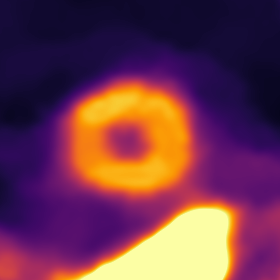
Cardiac SPECT, 99mTc-sestamibi at rest.
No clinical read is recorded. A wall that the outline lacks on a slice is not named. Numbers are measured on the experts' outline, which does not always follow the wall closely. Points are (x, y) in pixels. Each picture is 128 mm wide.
Apical short-axis slice.
Anterior wall at (131, 100), lateral wall at (173, 139), inferior wall at (131, 180) and septum at (87, 139).
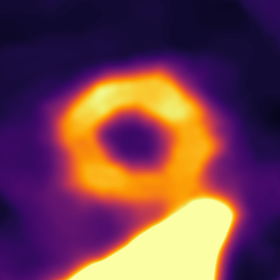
Mid-ventricular short-axis slice.
Anterior wall at (135, 91), lateral wall at (194, 141), inferior wall at (135, 188) and septum at (78, 140).
Mean counts as a share of the ventricle's peak: anterior wall 82%, lateral wall 77%, inferior wall 72% and septum 75%.
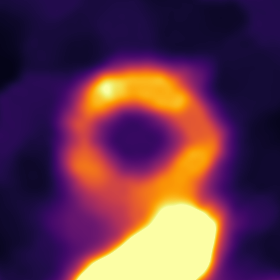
Short axis, basal third.
Anterior wall at (146, 85), lateral wall at (204, 136), inferior wall at (146, 193) and septum at (81, 136).
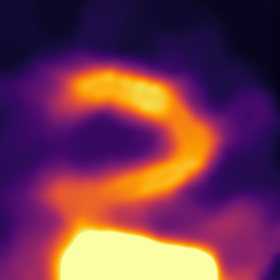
Vertical long-axis slice.
Anterior wall at (133, 91), apex at (194, 142) and inferior wall at (133, 188).
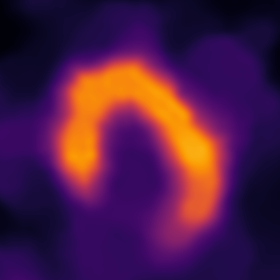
Horizontal long axis.
Apex at (132, 81), lateral wall at (192, 139) and septum at (79, 139).